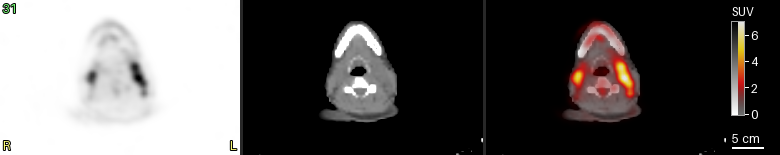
FDG PET/CT cross-sections from the top down: PET, CT and both together.
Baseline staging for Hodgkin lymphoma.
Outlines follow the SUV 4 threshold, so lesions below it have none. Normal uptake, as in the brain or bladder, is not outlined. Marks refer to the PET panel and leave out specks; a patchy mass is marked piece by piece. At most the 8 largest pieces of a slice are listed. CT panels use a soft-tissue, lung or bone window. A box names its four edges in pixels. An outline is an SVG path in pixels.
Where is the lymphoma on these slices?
Slice 31, neck: tumour on the right, box left=87, top=72, right=95, bottom=82, SUVmax 5.6; on the left, outline M134 61L130 66L132 79L144 89L143 74L140 71V66Z, SUVmax 7.7.
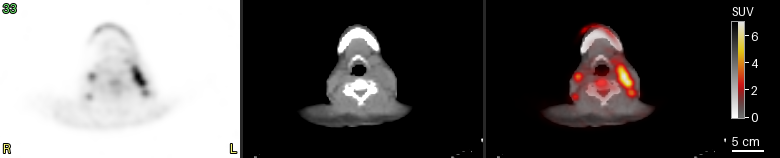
Slice 33, neck: tumour on the left, outline M133 67L135 82L138 85H146L140 71Z, SUVmax 7.2.
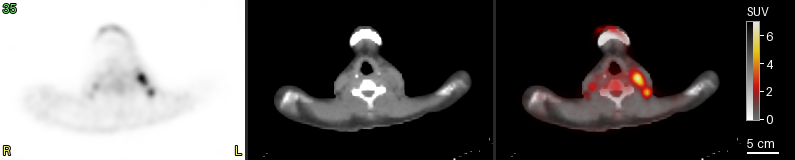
Slice 35, neck: tumour on the left, box left=137, top=73, right=148, bottom=85, SUVmax 7.0.
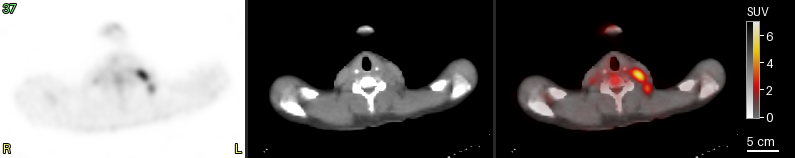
Slice 37, neck: tumour on the left, box left=137, top=70, right=148, bottom=80, SUVmax 6.1.
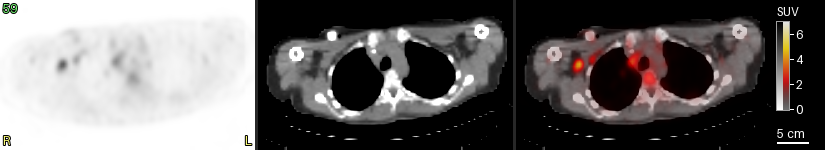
Slice 59, chest: tumour in the axilla, on the right, box left=60, top=63, right=65, bottom=68, SUVmax 4.5.
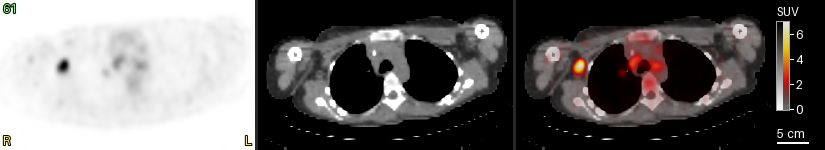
Slice 61, chest: tumour in the axilla, on the right, box left=57, top=60, right=68, bottom=73, SUVmax 7.5.
On these slices: tumour from the neck to the chest, partly in the axilla, on both sides, SUVmax 7.7.